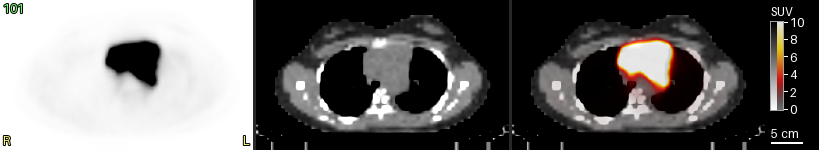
PET/CT with FDG, axial slices, top to bottom.
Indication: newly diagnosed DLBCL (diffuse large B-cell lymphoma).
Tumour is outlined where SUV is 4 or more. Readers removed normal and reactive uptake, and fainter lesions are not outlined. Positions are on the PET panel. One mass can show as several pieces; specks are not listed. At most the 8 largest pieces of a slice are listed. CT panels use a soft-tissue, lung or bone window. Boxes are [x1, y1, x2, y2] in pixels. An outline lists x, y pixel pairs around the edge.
Slice 101, chest: tumour in the mediastinum, on both sides of the midline, outline [124, 41, 106, 52, 106, 68, 117, 75, 131, 75, 137, 82, 153, 89, 157, 85, 157, 67, 161, 64, 161, 46, 156, 41], SUVmax 30.5.
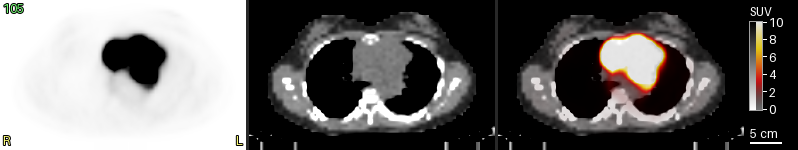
Slice 105, chest: tumour in the mediastinum, on both sides of the midline, outline [131, 34, 128, 38, 107, 41, 102, 46, 102, 63, 110, 72, 124, 72, 149, 94, 161, 77, 167, 49, 146, 34], SUVmax 30.3.
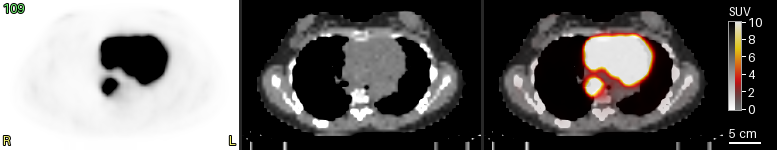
Slice 109, chest:
- On both sides of the midline, mainly on the left, outline [117, 34, 114, 38, 106, 38, 99, 46, 99, 64, 107, 72, 118, 69, 127, 79, 135, 79, 141, 86, 152, 86, 167, 71, 171, 53, 167, 45, 152, 34], SUVmax 30.2
- In the mediastinum, on the right, box [99, 75, 120, 96], SUVmax 22.3
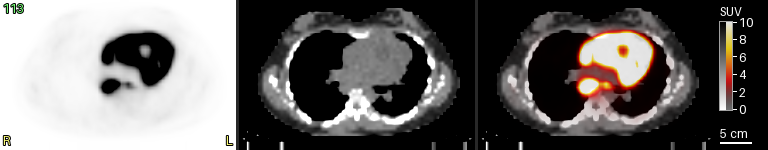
Slice 113, chest:
- On both sides of the midline, mainly on the left, outline [134, 31, 107, 41, 99, 56, 103, 65, 135, 69, 140, 74, 140, 81, 149, 89, 171, 71, 174, 45, 157, 31], SUVmax 30.5
- In the mediastinum, near the midline, outline [103, 79, 99, 88, 104, 96, 112, 96, 122, 89, 133, 89, 132, 82], SUVmax 24.9
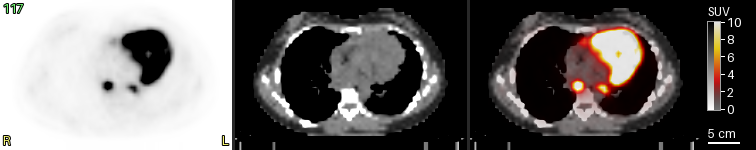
Slice 117, chest:
- In the mediastinum, on the right, box [102, 79, 113, 93], SUVmax 17.0
- Near the midline, box [113, 38, 116, 44], SUVmax 4.2
- On the left, outline [148, 27, 145, 31, 130, 31, 119, 39, 126, 57, 136, 63, 140, 71, 141, 86, 152, 86, 167, 71, 174, 57, 167, 35, 155, 27], SUVmax 27.1
- On the left, box [126, 86, 140, 93], SUVmax 9.7
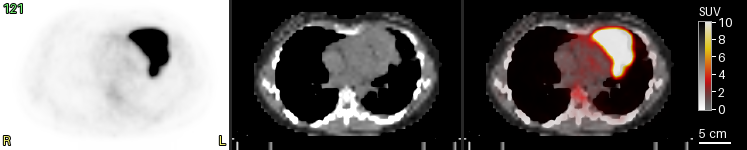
Slice 121, chest: tumour on the left, outline [138, 27, 125, 40, 144, 54, 150, 63, 147, 75, 156, 79, 171, 57, 167, 49, 167, 35, 159, 27], SUVmax 30.3.
These slices show tumour at the level of the chest, partly in the mediastinum, on both sides; the highest SUV on them is 30.5.